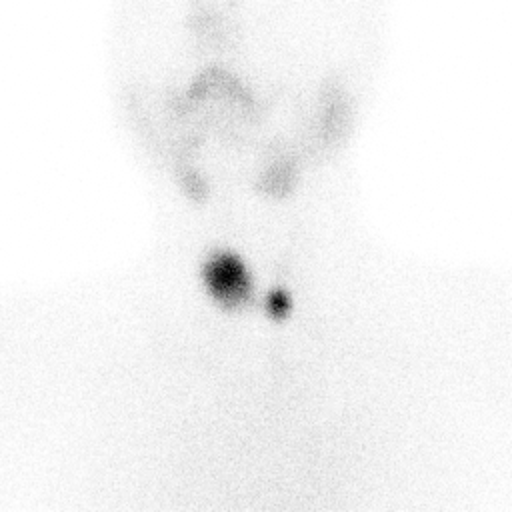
Anterior view.
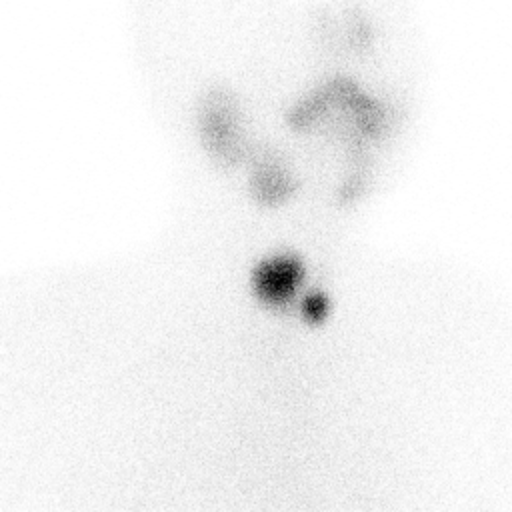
Right anterior oblique view.
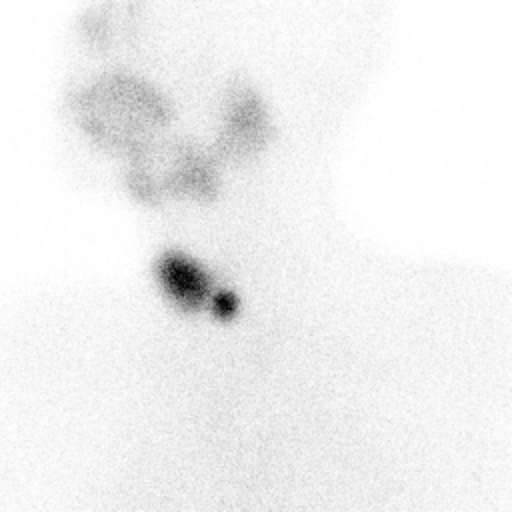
Left anterior oblique view.
Planar thyroid scintigraphy, 99mTc-pertechnetate.
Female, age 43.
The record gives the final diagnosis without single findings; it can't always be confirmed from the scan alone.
Impression: multinodular goiter.